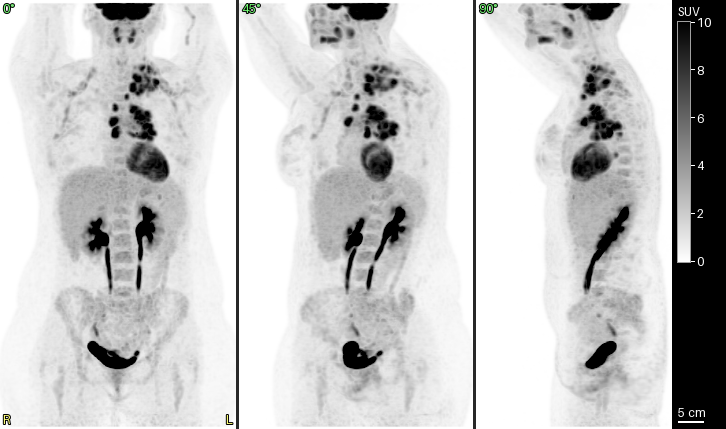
FDG PET, maximum-intensity projections from the front and turned by the angles shown, black at SUV 10.
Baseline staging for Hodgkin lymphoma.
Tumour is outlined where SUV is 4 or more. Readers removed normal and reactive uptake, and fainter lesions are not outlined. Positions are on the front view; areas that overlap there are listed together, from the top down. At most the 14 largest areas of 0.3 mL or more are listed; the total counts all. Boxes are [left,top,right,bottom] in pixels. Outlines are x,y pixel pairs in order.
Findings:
At the level of the neck, on the left: 3.1 mL, SUVmax 9.4, box [127,36,136,44].
From the neck to the thoracic inlet, on the left: 45 mL, SUVmax 13.8, outline [141,64,137,67,134,66,141,73,140,74,138,72,133,72,132,79,133,81,129,83,129,92,136,96,141,96,146,92,148,93,154,92,159,88,160,85,160,80,158,78,153,78,151,76,153,74,156,75,157,74,156,70,154,70,153,67,150,65].
At the level of the lower neck and thoracic inlet, on the left: 1.3 mL, SUVmax 10.4, box [123,93,130,101].
At the level of the chest, mainly on the left, crossing the midline: 99 mL, SUVmax 16.3, outline [130,103,129,121,123,123,122,118,119,116,110,116,108,124,112,129,111,137,113,139,119,139,121,137,122,128,119,124,121,123,122,126,126,126,130,128,126,131,130,137,134,139,136,137,137,139,146,141,150,144,158,135,153,126,153,123,151,122,152,115,151,112,149,110,144,110,141,106,134,105,133,103].
In the mediastinum, near the midline: 2.7 mL, SUVmax 11.0, box [112,103,119,113].
At the level of the chest, on the left: 0.9 mL, SUVmax 7.7, box [136,152,141,159].
Impression: TMTV 152 mL, highest SUV 16.3. The outlined tumour is all above the diaphragm.